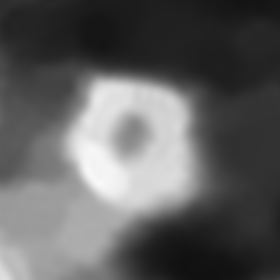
Cardiac SPECT, 99mTc-sestamibi.
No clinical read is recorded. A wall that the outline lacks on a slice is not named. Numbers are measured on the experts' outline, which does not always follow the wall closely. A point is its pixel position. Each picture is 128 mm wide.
Short axis, apical third.
Anterior wall at (x: 129, y: 97), lateral wall at (x: 170, y: 143), inferior wall at (x: 129, y: 187) and septum at (x: 85, y: 143).
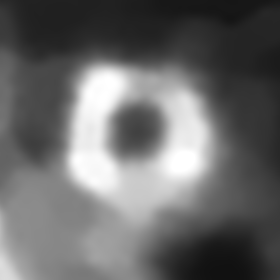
Mid-ventricular short-axis slice.
Anterior wall at (x: 142, y: 83), lateral wall at (x: 193, y: 141), inferior wall at (x: 142, y: 194) and septum at (x: 85, y: 142).
Mean counts as a share of the ventricle's peak: anterior wall 72%, lateral wall 80%, inferior wall 76% and septum 83%.
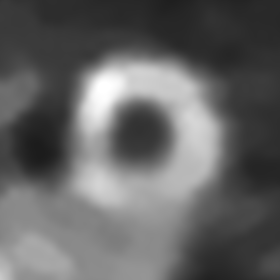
Basal short-axis slice.
Anterior wall at (x: 147, y: 79), lateral wall at (x: 200, y: 138), inferior wall at (x: 147, y: 195) and septum at (x: 90, y: 137).
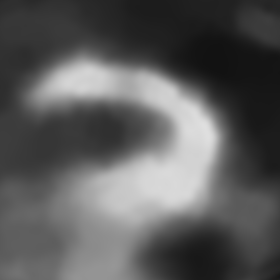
Vertical long-axis slice.
Anterior wall at (x: 132, y: 83), apex at (x: 198, y: 137) and inferior wall at (x: 131, y: 194).
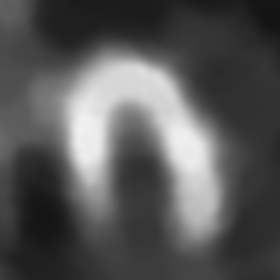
Horizontal long-axis slice.
Apex at (x: 129, y: 79), lateral wall at (x: 193, y: 145) and septum at (x: 85, y: 144).